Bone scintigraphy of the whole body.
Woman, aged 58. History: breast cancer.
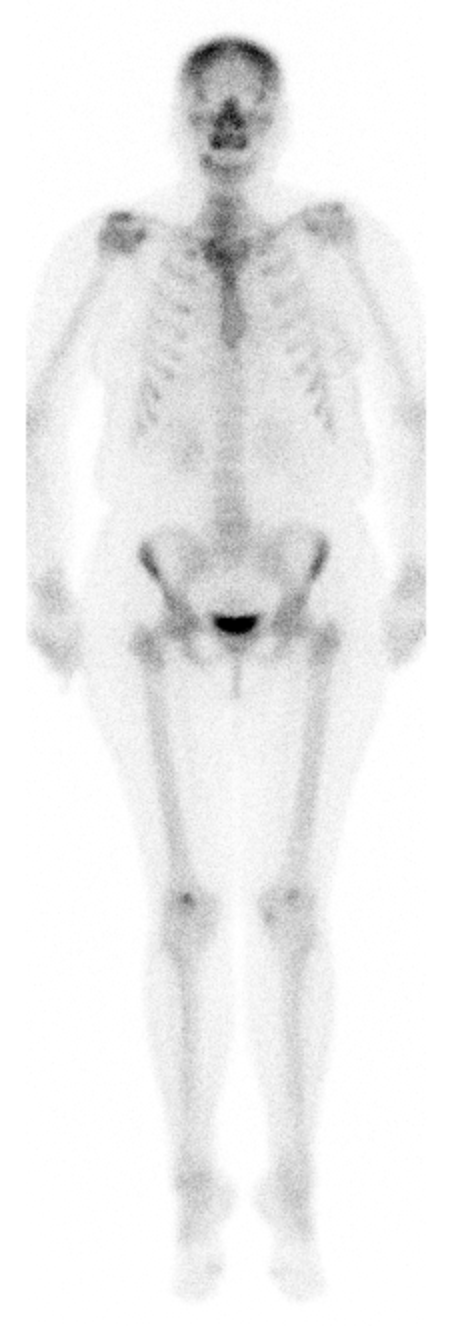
Anterior projection.
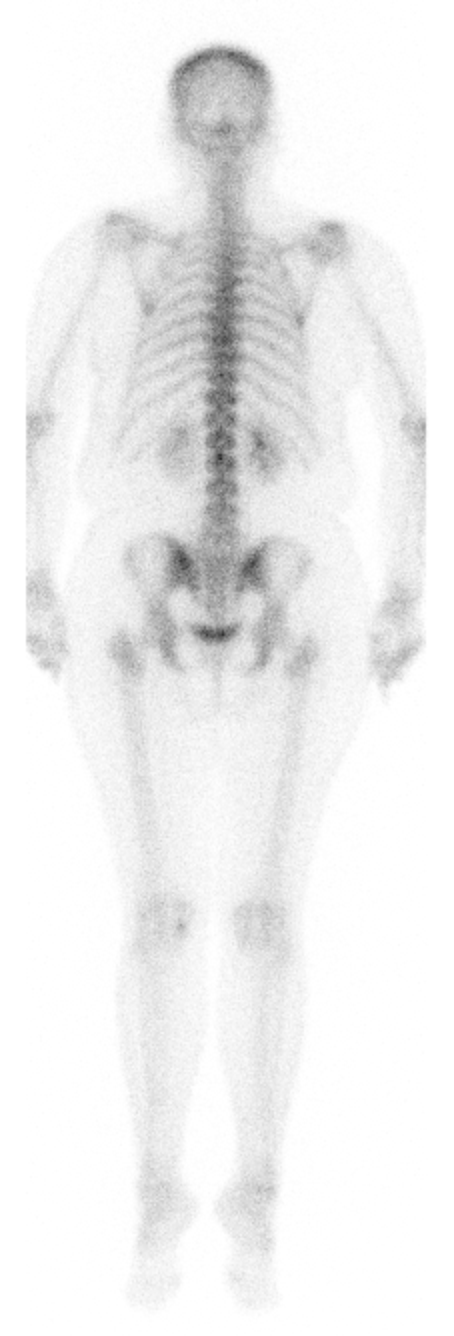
Posterior projection.
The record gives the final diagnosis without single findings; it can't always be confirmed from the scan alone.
Nuclear physician's diagnosis: no bone metastases.